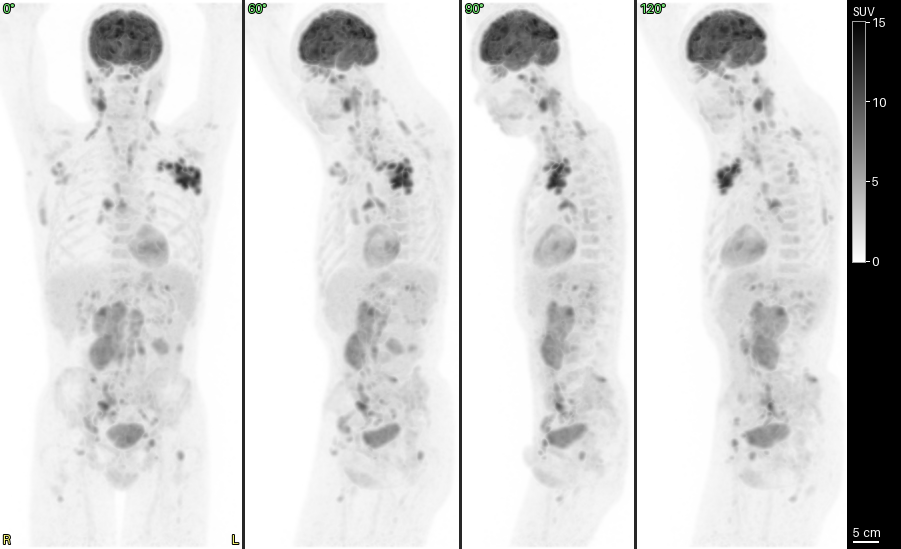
FDG PET, maximum-intensity projections from the front and turned by the angles shown, black at SUV 15.
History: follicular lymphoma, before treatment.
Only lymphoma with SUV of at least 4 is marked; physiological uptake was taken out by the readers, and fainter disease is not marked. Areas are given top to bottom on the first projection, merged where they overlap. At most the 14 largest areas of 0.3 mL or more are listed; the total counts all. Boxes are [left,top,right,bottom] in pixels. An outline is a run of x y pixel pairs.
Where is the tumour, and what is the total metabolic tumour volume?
1. Outline 98 89 98 98 92 97 92 105 96 106 101 118 102 117 102 114 106 111 106 97 104 96 104 91: at the level of the neck, on the right, 15 mL, SUVmax 9.8.
2. Box [144,91,152,105]: at the level of the neck, on the left, 1.5 mL, SUVmax 6.5.
3. Box [128,145,132,167]: from the thoracic inlet to the chest, on the left, 2.8 mL, SUVmax 6.9.
4. Outline 180 157 175 163 158 161 158 171 165 169 169 171 176 185 179 185 184 191 193 189 196 195 200 195 202 193 200 186 202 185 202 173 200 169 194 165 187 167 184 164 186 161: in the axilla, on the left, 72 mL, SUVmax 13.0.
5. Box [52,169,58,175]: in the axilla, on the right, 0.8 mL, SUVmax 5.8.
6. Box [114,183,120,193]: in the mediastinum, on the right, 1.0 mL, SUVmax 5.3.
7. Box [104,199,114,211]: at the level of the chest, on the right, 4.8 mL, SUVmax 8.2.
8. Box [116,199,126,213]: in the mediastinum, near the midline, 3.3 mL, SUVmax 6.7.
9. Box [164,285,170,291]: in the spleen, 1.1 mL, SUVmax 7.4.
10. Outline 116 302 126 304 128 316 132 312 132 310 138 310 144 316 144 322 140 328 140 334 132 338 134 340 132 346 136 352 132 360 128 356 124 356 120 364 118 360 110 360 108 366 98 370 90 360 90 348 98 338 98 334 94 330 94 314 100 308 106 308 106 306 112 308 112 304: at the level of the abdomen, on both sides of the midline, 194 mL, SUVmax 8.4.
11. Box [152,339,168,355]: at the level of the abdomen, on the left, 9.6 mL, SUVmax 5.6.
12. Outline 104 383 102 393 106 398 103 401 98 401 100 410 98 411 98 417 104 419 108 415 112 419 116 415 116 411 111 411 110 408 116 405 116 397 114 393 111 395 108 392 108 383: at the level of the pelvis, on the right, 18 mL, SUVmax 10.3.
13. Outline 84 417 86 427 92 433 98 433 98 429 94 425 90 424 90 417: at the level of the pelvis, on the right, 3.3 mL, SUVmax 5.9.
14. Box [178,453,184,459]: in bone, at the level of the pelvis, on the left, 1.0 mL, SUVmax 6.2.
Total metabolic tumour volume: 330 mL. SUVmax 13.0. Disease on both sides of the diaphragm.